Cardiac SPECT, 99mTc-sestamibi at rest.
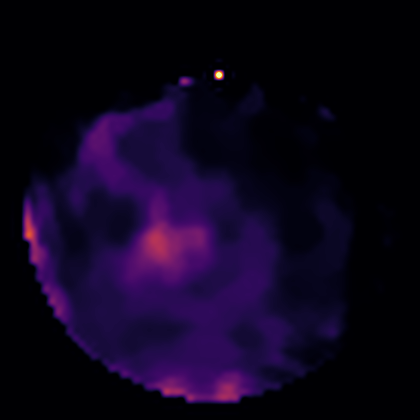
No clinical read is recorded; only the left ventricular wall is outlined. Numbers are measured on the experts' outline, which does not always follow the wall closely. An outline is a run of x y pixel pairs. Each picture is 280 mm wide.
The front of the chest is at the top and the patient's left on the right.
Transaxial slice 1 of 8, from the top down, 12 mm apart.
Wall outline 154 204 166 206 176 227 205 228 209 232 208 249 192 253 176 275 141 269 132 260 138 237 150 224 150 208.
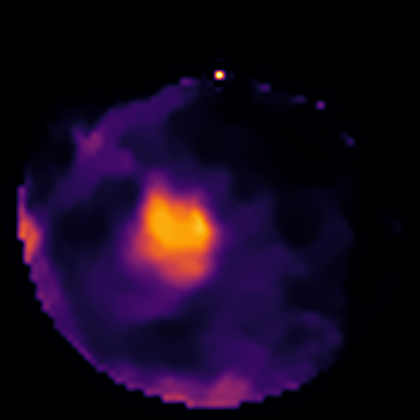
Slice 2.
Wall outline 171 192 200 192 221 225 215 272 200 287 165 287 152 275 138 273 126 260 126 231 138 212 139 200 164 198.
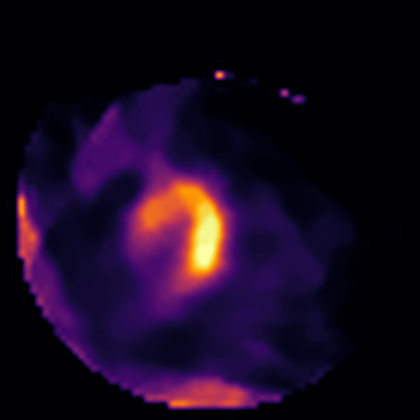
Slice 3.
Wall outline 163 164 172 174 200 174 215 182 233 213 227 272 212 287 182 299 165 299 158 292 162 284 159 258 135 257 126 248 126 219.
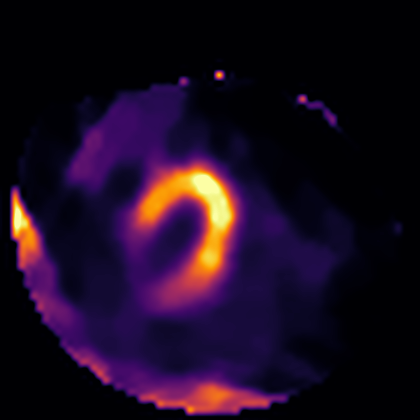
Slice 4.
Wall outline 195 156 215 164 233 183 239 195 239 236 227 261 227 278 209 297 159 311 150 302 150 291 192 248 198 236 198 214 193 209 177 209 157 228 153 238 130 239 126 235 126 213 138 200 156 164 172 166.
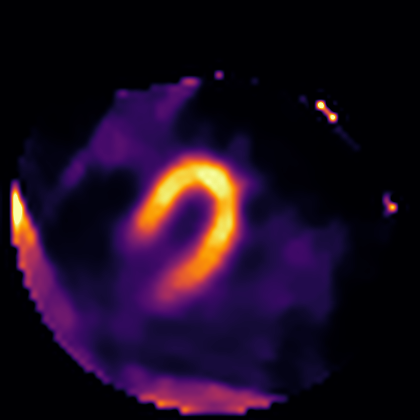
Slice 5.
Wall outline 183 150 206 150 233 164 245 177 245 200 239 207 239 248 209 291 182 305 154 305 150 301 150 279 196 233 199 224 216 212 214 199 201 203 190 197 161 243 146 251 135 251 126 242 126 225 150 177.
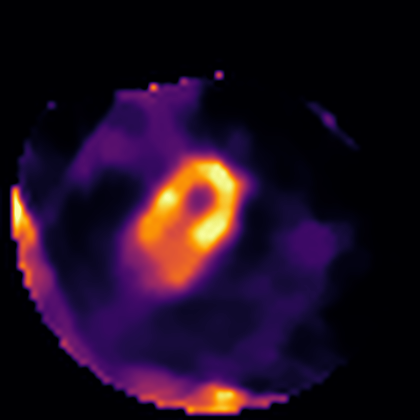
Slice 6.
Wall outline 178 150 212 150 224 156 249 174 251 188 239 207 239 230 233 242 211 264 207 275 188 293 153 299 132 284 132 273 120 254 120 243 126 236 126 225 152 186 172 167.
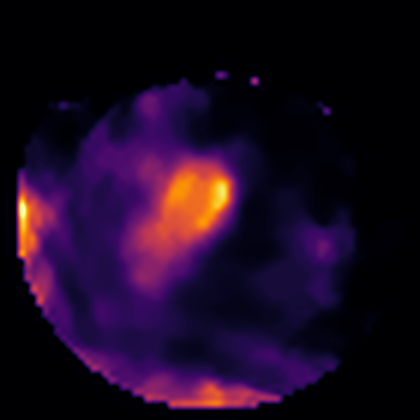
Slice 7.
Wall outline 178 156 221 158 239 183 239 200 225 227 209 243 198 247 189 263 170 276 165 286 147 293 133 285 132 273 126 266 126 225 167 189.
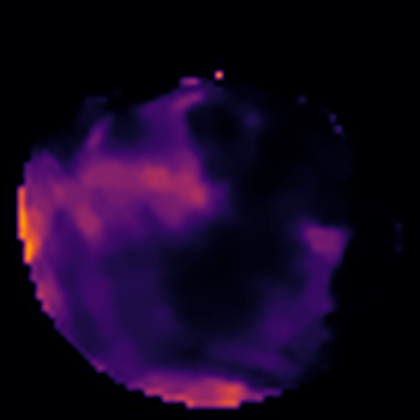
Slice 8.
Wall outline 184 180 207 181 215 200 200 215 172 221 174 201.
Outlined in 3D, the left ventricular wall measures 353 mL.